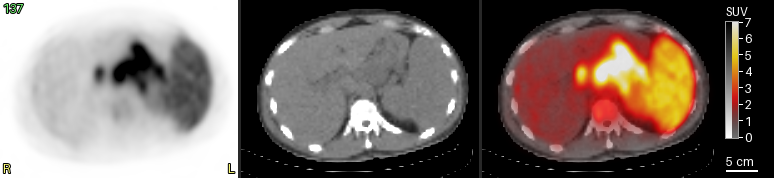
Axial 18F-FDG PET/CT slices; each shows PET in inverted grey, CT and fused PET/CT.
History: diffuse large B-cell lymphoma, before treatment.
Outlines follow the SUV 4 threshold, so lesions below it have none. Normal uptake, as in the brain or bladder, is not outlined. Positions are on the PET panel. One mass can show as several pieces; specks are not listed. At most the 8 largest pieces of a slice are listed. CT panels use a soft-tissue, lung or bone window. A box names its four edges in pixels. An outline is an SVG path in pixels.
Slice 137, abdomen:
- On the right, box left=95, top=68, right=105, bottom=82, SUVmax 6.1
- Mainly on the left, crossing the midline, outline M137 40L130 43V51L113 65L110 79L113 85L131 83L141 95H148L150 85L157 83L165 109L171 110L181 123L192 128L208 105L210 78L205 58L190 43H181L173 51L175 64L168 75L165 71V65Z, SUVmax 10.0
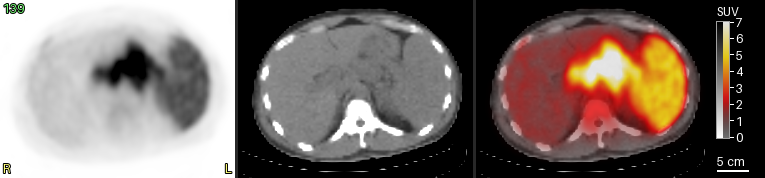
Slice 139, abdomen: tumour on both sides of the midline, mainly on the left, outline M128 43L125 51L109 65H98L92 71L93 78L111 88H117L126 80L138 93L145 90L147 85L154 83L160 100L175 120L183 128L192 125L203 112L205 99L208 97V74L200 56L187 43H178L170 51L175 74L169 75L142 45Z, SUVmax 9.3.
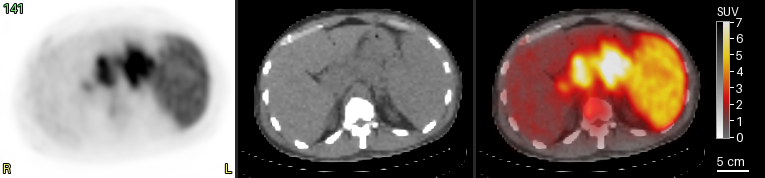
Slice 141, abdomen: tumour on both sides of the midline, mainly on the left, outline M178 40L177 46L171 45L166 55L160 52L159 53L162 59L158 62L137 45H128L124 55L109 58L101 55L95 63V77L106 88H112L117 83L119 71L131 88L151 83L160 94L165 107L175 114V120L190 125L205 107L208 74L200 59V53L190 43Z, SUVmax 9.5.
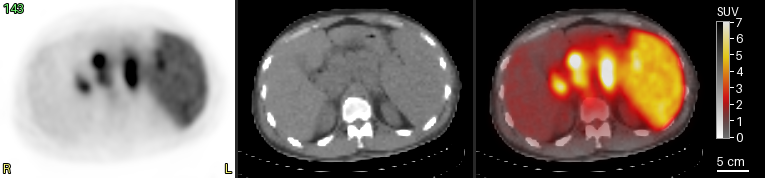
Slice 143, abdomen:
- On the right, box left=77, top=78, right=90, bottom=93, SUVmax 6.4
- On the right, outline M95 53L92 56V66L97 74V81L100 85L109 88L112 83L110 69L113 65L105 53Z, SUVmax 9.9
- On the left, outline M163 35L160 46L153 53L155 59L149 65H144L132 50H126L122 59V76L130 90H137L140 82L146 78L150 82V87L155 89L160 102L183 125H187L193 122L203 107L205 73L200 66V58L187 43L172 35Z, SUVmax 9.9
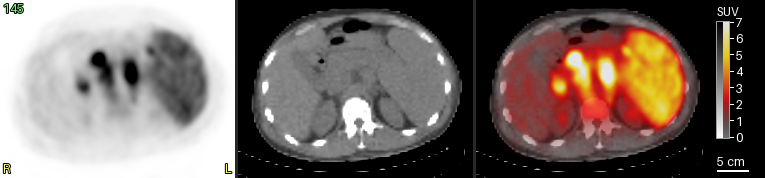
Slice 145, abdomen:
- On the right, box left=77, top=80, right=90, bottom=93, SUVmax 6.2
- On the right, outline M96 50L90 56V65L97 71V79L105 87V90L110 95H115L113 89L115 87V66L102 50Z, SUVmax 12.9
- On the left, outline M125 58L122 61V76L130 90H137L143 74L135 58Z, SUVmax 10.2
- In the spleen, outline M163 33L157 39L156 49L155 48L147 49V54L155 59L148 75L155 84V90L162 96V102L167 109L178 120L189 123L202 104L198 101L205 95V76L199 60L191 65L188 64V59L195 57L190 46L170 33Z, SUVmax 5.9
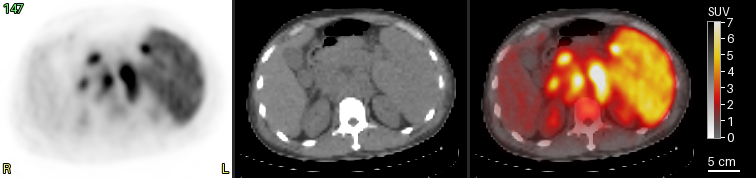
Slice 147, abdomen:
- On the right, box left=80, top=78, right=87, bottom=90, SUVmax 5.8
- On the right, box left=87, top=53, right=100, bottom=65, SUVmax 7.1
- On the right, box left=100, top=70, right=115, bottom=93, SUVmax 7.7
- On the left, outline M152 33L145 43L140 45L142 54L152 59V64L148 68L139 70L132 63H120L117 74L125 85L127 99L131 103L137 100L144 80L157 94L160 103L167 107L175 120H189L200 104L199 98L192 99L202 87V78L197 71V58L171 35Z, SUVmax 10.5
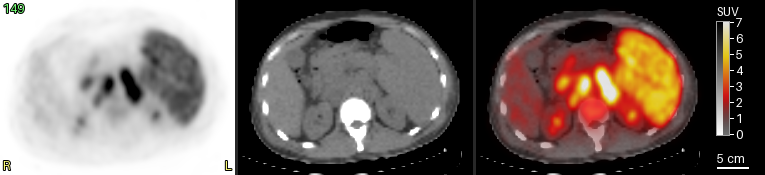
Slice 149, abdomen:
- On the right, box left=82, top=77, right=93, bottom=88, SUVmax 5.0
- On the right, outline M106 75L102 79L100 93L95 98L96 105L104 98L112 95L115 89V78L112 75Z, SUVmax 7.9
- On the left, outline M151 35L142 49L150 66L142 71L140 81L135 78L129 67L120 71V82L125 89V97L137 105L145 94L144 83L153 90L159 88L160 97L167 101L170 112L186 123L198 109V101L203 94V84L198 76V61L183 49L179 42L173 40L171 42L167 35Z, SUVmax 10.1
On these slices: tumour at the level of the abdomen, partly in the spleen, on both sides, SUVmax 12.9.